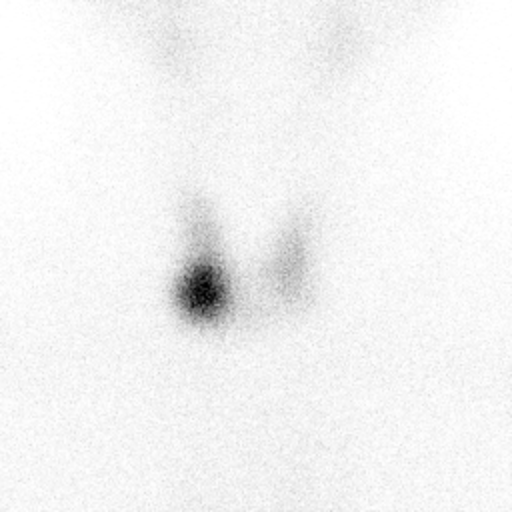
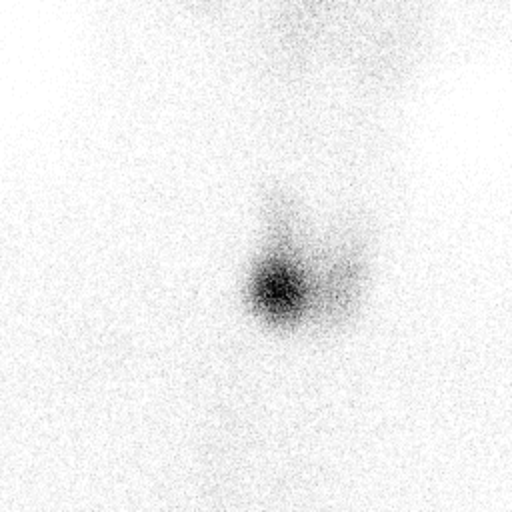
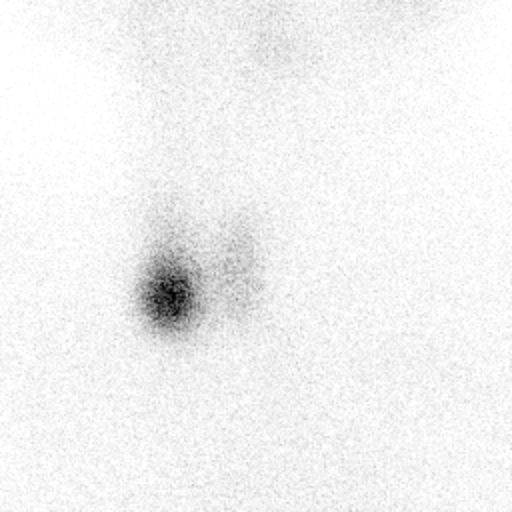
Tc-99m pertechnetate thyroid scan.
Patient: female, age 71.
Anterior, right anterior oblique and left anterior oblique views.
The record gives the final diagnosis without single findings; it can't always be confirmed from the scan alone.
The study was read as follows: nodular goiter.